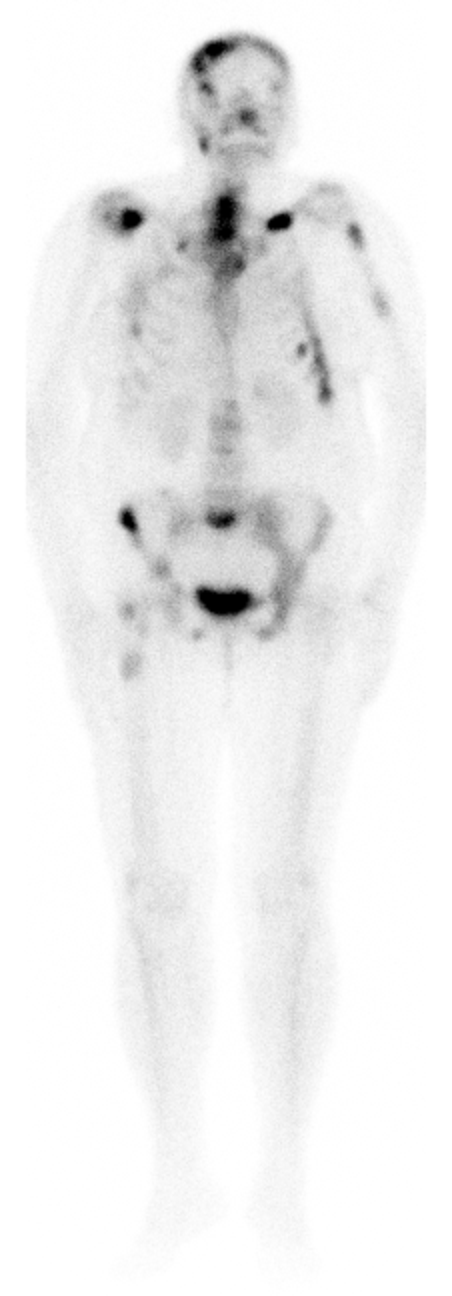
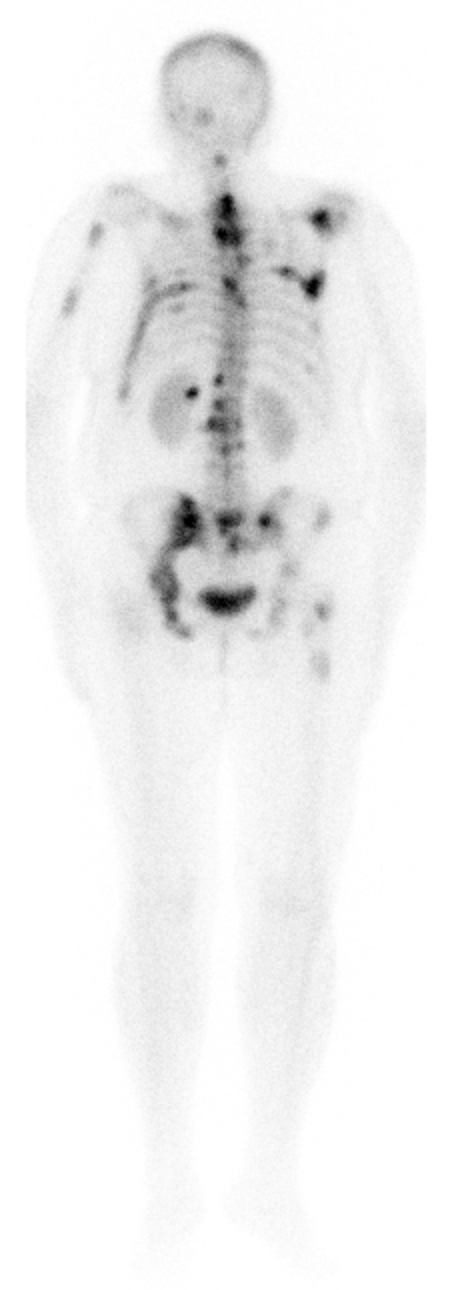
Bone scintigraphy of the whole body.
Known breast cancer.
Anterior and posterior views.
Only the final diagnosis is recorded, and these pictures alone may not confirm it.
Diagnosis: bone metastases.